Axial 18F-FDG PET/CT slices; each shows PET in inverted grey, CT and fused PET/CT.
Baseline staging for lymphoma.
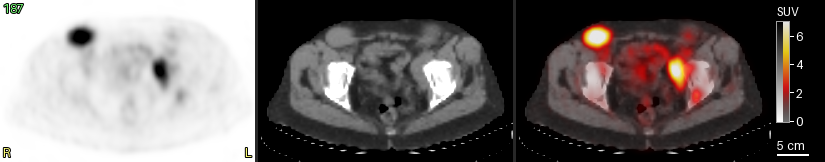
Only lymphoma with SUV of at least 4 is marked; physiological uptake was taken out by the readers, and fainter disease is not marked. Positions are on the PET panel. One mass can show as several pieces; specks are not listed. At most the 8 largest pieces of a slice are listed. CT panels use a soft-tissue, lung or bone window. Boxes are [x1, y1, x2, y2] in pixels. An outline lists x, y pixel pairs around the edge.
{"slice": 187, "level": "pelvis", "tumour": [{"place": "in the groin or lower iliac region, on the right", "box": [70, 27, 93, 47], "suv_max": 9.4}, {"place": "on the left", "box": [152, 60, 168, 85], "suv_max": 8.1}]}
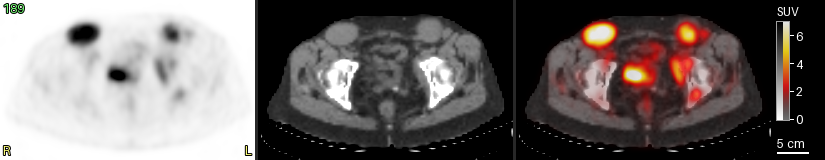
{"slice": 189, "level": "pelvis", "tumour": [{"place": "in the groin or lower iliac region, on the right", "outline": [78, 25, 68, 33, 70, 42, 76, 45, 91, 43, 101, 31, 94, 25], "suv_max": 8.4}, {"place": "on the left", "box": [160, 65, 165, 78], "suv_max": 4.4}, {"place": "in the groin or lower iliac region, on the left", "box": [165, 27, 178, 40], "suv_max": 6.1}]}
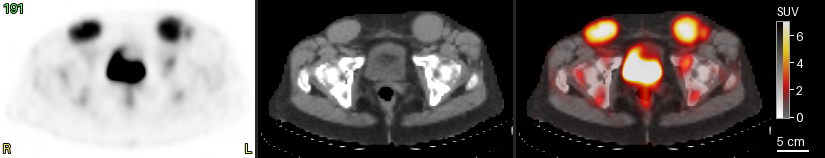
{"slice": 191, "level": "pelvis", "tumour": [{"place": "in the groin or lower iliac region, on the right", "outline": [91, 20, 88, 23, 76, 25, 70, 31, 70, 37, 76, 43, 92, 40, 100, 35, 100, 23], "suv_max": 7.5}, {"place": "in the groin or lower iliac region, on the left", "outline": [168, 18, 163, 20, 157, 28, 161, 38, 174, 43, 180, 37, 180, 21], "suv_max": 7.7}]}
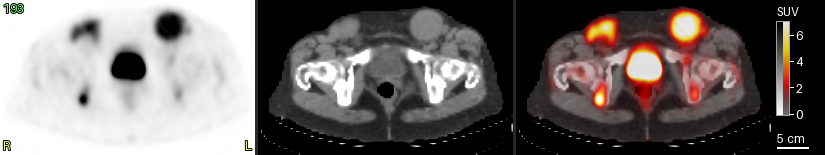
{"slice": 193, "level": "pelvis", "tumour": [{"place": "in the groin or lower iliac region, on the right", "box": [72, 20, 98, 40], "suv_max": 6.9}, {"place": "in bone, on the right", "box": [80, 92, 88, 105], "suv_max": 8.5}, {"place": "in the groin or lower iliac region, on the left", "outline": [166, 12, 157, 19, 155, 32, 163, 40, 177, 40, 183, 34, 183, 19, 174, 12], "suv_max": 8.0}]}
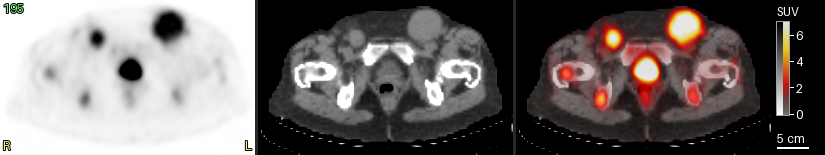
{"slice": 195, "level": "pelvis", "tumour": [{"place": "in bone, on the right", "box": [82, 95, 88, 103], "suv_max": 4.4}, {"place": "in the groin or lower iliac region, on the right", "box": [90, 30, 105, 48], "suv_max": 7.6}, {"place": "in the groin or lower iliac region, on the left", "outline": [172, 10, 161, 12, 152, 26, 155, 37, 164, 43, 179, 38, 185, 29, 183, 19], "suv_max": 8.2}]}
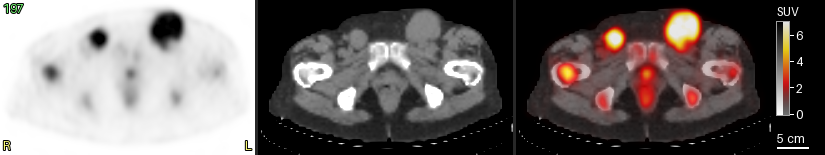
{"slice": 197, "level": "pelvis", "tumour": [{"place": "in bone, on the right", "box": [45, 67, 57, 80], "suv_max": 5.4}, {"place": "in the groin or lower iliac region, on the right", "box": [90, 30, 108, 48], "suv_max": 8.5}, {"place": "in the groin or lower iliac region, on the left", "outline": [161, 12, 150, 28, 150, 37, 161, 48, 166, 48, 172, 40, 180, 39, 183, 34, 183, 19, 176, 12], "suv_max": 8.0}]}
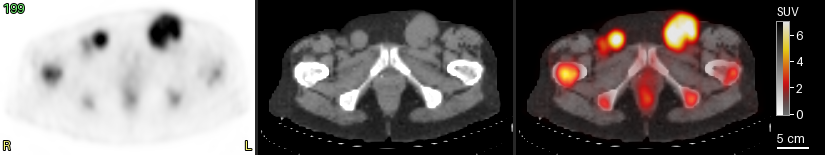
{"slice": 199, "level": "pelvis", "tumour": [{"place": "in bone, on the right", "box": [45, 70, 60, 80], "suv_max": 5.6}, {"place": "in the groin or lower iliac region, on the right", "box": [92, 32, 108, 48], "suv_max": 8.0}, {"place": "in the groin or lower iliac region, on the left", "outline": [161, 15, 150, 26, 150, 42, 156, 48, 164, 48, 171, 38, 177, 40, 180, 37, 180, 21, 172, 15], "suv_max": 7.9}]}
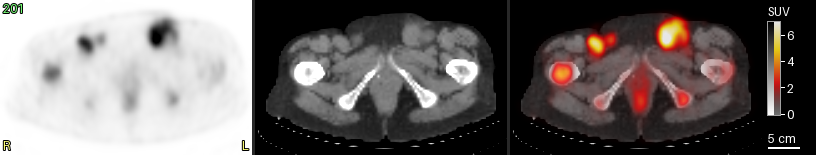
{"slice": 201, "level": "pelvis", "tumour": [{"place": "in bone, on the right", "box": [48, 70, 55, 77], "suv_max": 4.3}, {"place": "in the groin or lower iliac region, on the right", "box": [80, 37, 92, 52], "suv_max": 6.2}, {"place": "in the groin or lower iliac region, on the left", "outline": [166, 20, 150, 28, 150, 42, 157, 49, 172, 32, 172, 25], "suv_max": 8.3}]}
On these slices: tumour at the level of the pelvis, mostly in the groin or lower iliac region, on both sides, SUVmax 9.4.
Tissue diagnosis: follicular lymphoma.